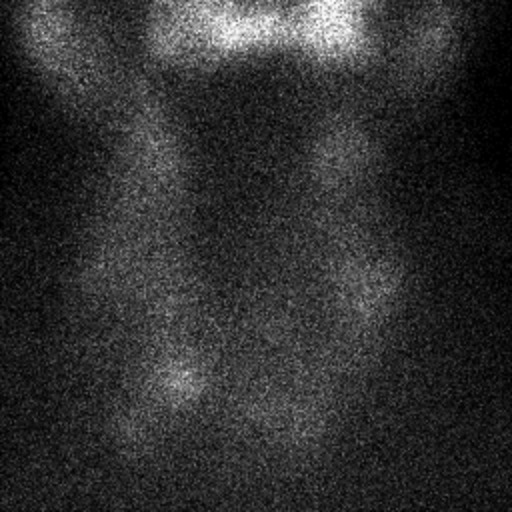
Anterior projection.
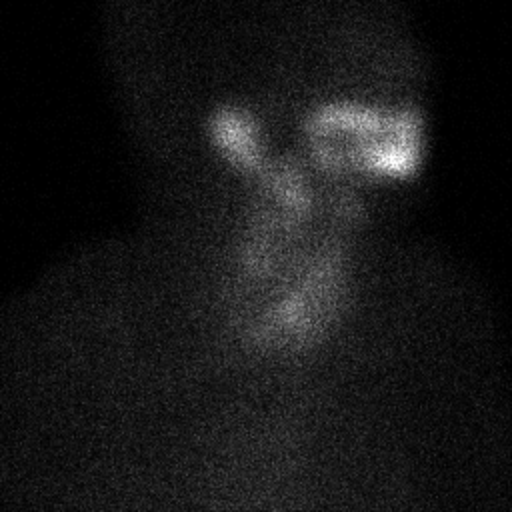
Right anterior oblique (RAO) projection.
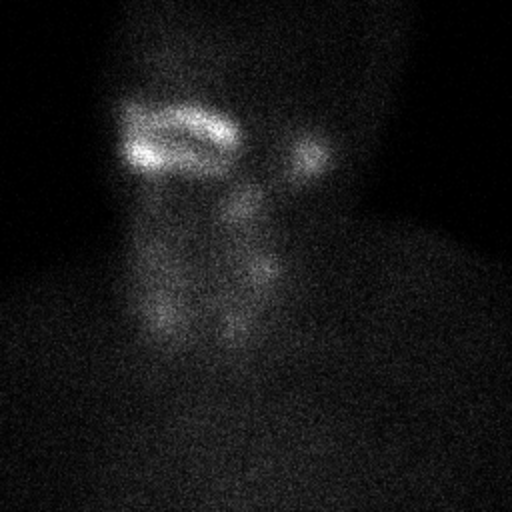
Left anterior oblique (LAO) projection.
Thyroid scan on a gamma camera (technetium-99m pertechnetate).
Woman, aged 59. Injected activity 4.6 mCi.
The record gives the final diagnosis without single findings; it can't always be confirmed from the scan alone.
Diagnosis: multinodular goiter.